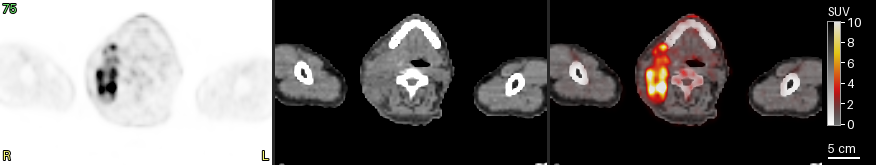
Axial 18F-FDG PET/CT slices; each shows PET in inverted grey, CT and fused PET/CT.
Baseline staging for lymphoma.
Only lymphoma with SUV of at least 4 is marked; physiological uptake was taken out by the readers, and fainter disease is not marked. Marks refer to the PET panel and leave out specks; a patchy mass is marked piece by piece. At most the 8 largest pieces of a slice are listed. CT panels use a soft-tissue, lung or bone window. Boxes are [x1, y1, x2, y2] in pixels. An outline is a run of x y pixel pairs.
Slice 75, neck:
- On the right, outline 112 56 107 59 107 64 102 69 97 69 97 94 107 96 108 94 114 101 117 96 119 74 116 66 111 65 119 63 119 59 117 56, SUVmax 21.9
- On the right, box [109, 43, 117, 51], SUVmax 10.5
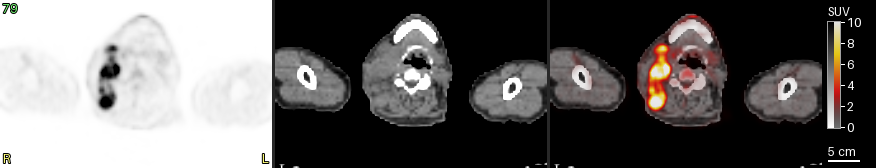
Slice 79, neck: tumour on the right, outline 107 46 109 57 99 72 99 93 102 95 99 97 99 106 102 109 114 107 117 95 109 83 119 76 119 64 114 59 117 46, SUVmax 16.8.
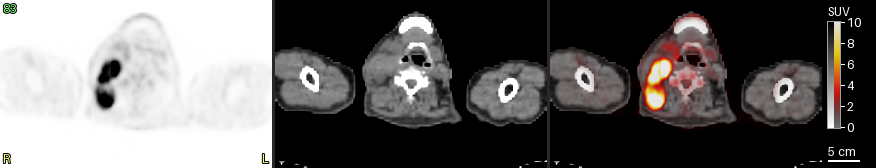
Slice 83, neck: tumour on the right, outline 112 59 102 64 102 69 97 77 97 87 94 90 97 104 102 109 109 109 114 104 114 89 108 91 104 86 116 79 122 71 122 64 117 59, SUVmax 16.0.
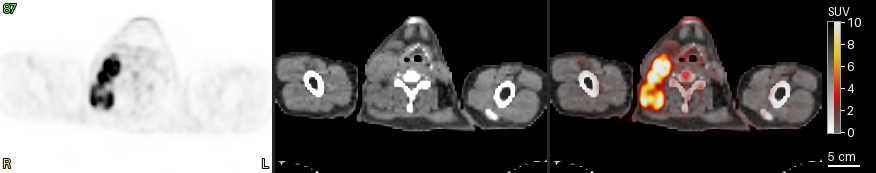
Slice 87, neck: tumour on the right, outline 113 53 104 59 97 74 97 82 92 84 89 101 92 107 112 109 114 104 114 92 111 89 107 90 107 85 112 83 116 76 119 76 122 64 117 54, SUVmax 15.9.
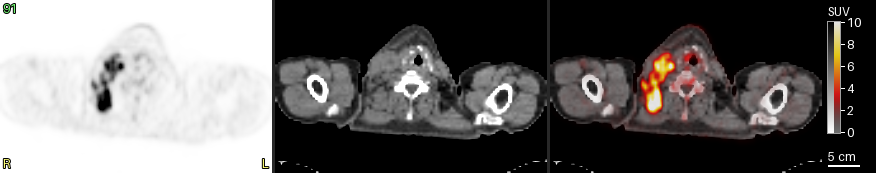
Slice 91, neck: tumour on the right, outline 116 53 104 62 104 70 109 75 109 78 106 79 104 74 99 74 99 83 92 82 92 89 97 93 97 109 100 112 112 109 112 92 109 90 109 83 114 81 117 73 125 68 121 61 117 60 119 54, SUVmax 15.6.
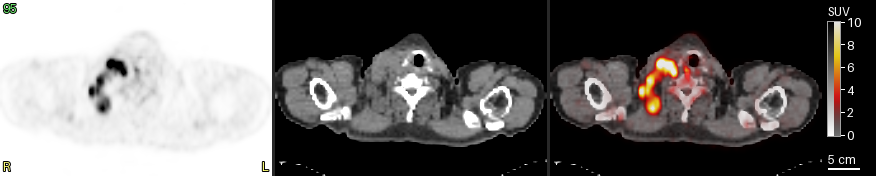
Slice 95, lower neck and thoracic inlet: tumour on the right, outline 107 59 107 70 97 77 95 84 89 87 89 96 92 99 99 98 97 109 102 115 109 109 109 97 102 93 104 81 109 79 111 72 112 74 127 76 124 61, SUVmax 17.7.
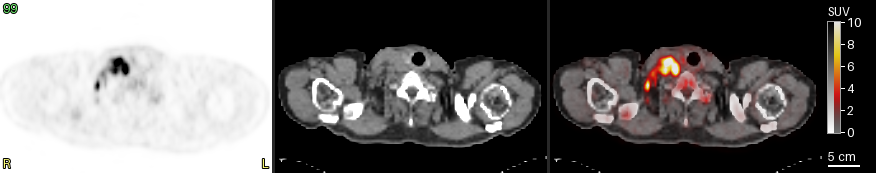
Slice 99, lower neck and thoracic inlet:
- On the right, box [94, 79, 99, 91], SUVmax 12.8
- On the right, box [107, 56, 130, 76], SUVmax 15.7
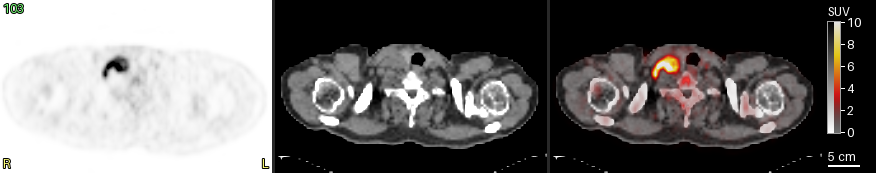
Slice 103, lower neck and thoracic inlet: tumour on the right, outline 115 56 107 61 104 67 102 76 106 79 111 69 121 74 130 68 127 59, SUVmax 16.0.
On these slices: tumour from the neck to the thoracic inlet, on the right, SUVmax 21.9.
Tissue diagnosis: Hodgkin lymphoma.